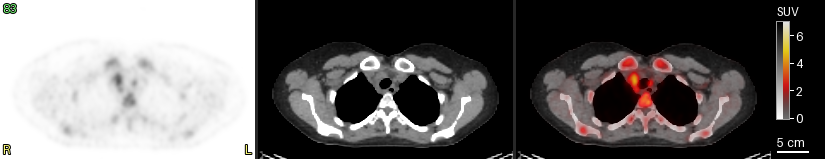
FDG PET/CT cross-sections from the top down: PET, CT and both together.
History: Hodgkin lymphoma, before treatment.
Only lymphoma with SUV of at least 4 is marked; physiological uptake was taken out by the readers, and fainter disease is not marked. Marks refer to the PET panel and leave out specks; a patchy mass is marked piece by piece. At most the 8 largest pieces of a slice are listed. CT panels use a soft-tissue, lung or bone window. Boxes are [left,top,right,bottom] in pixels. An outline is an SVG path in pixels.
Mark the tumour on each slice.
Slice 83, chest: tumour on the right, box [116,77,120,83], SUVmax 4.6.
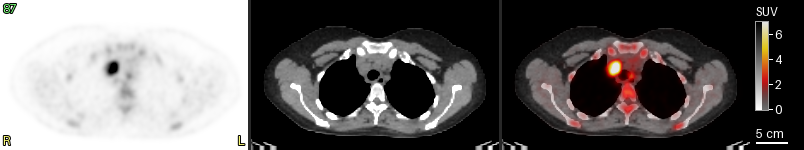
Slice 87, chest: tumour in the mediastinum, on the right, box [106,62,118,75], SUVmax 10.3.
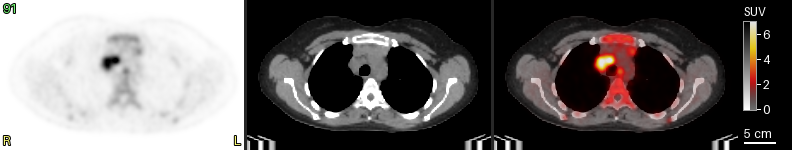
Slice 91, chest: tumour in the mediastinum, on the right, box [102,56,119,70], SUVmax 8.2.
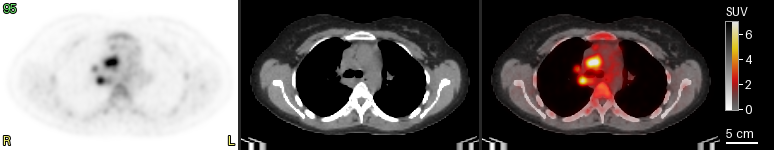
Slice 95, chest: tumour on the right, box [98,77,104,84], SUVmax 6.7; in the mediastinum, on the right, box [104,57,118,67], SUVmax 8.3.
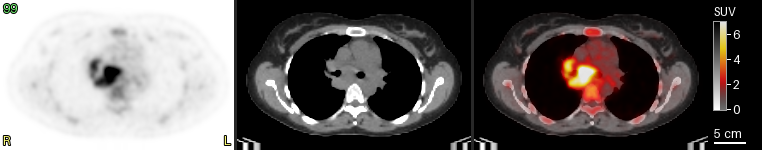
Slice 99, chest: tumour on the right, box [91,60,99,77], SUVmax 6.0; in the mediastinum, on the right, outline M106 65L101 76L96 79V86H112L123 73L119 67Z, SUVmax 9.9.
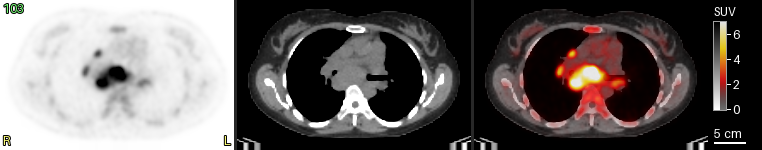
Slice 103, chest: tumour on the right, box [84,69,89,75], SUVmax 4.8; on the right, box [96,51,101,57], SUVmax 5.5; in the mediastinum, near the midline, outline M111 65L101 72L96 79V86L99 89H107L116 82H126L130 78V74L123 67L119 65Z, SUVmax 10.8.
These slices show tumour at the level of the chest, mostly in the mediastinum; the highest SUV on them is 10.8.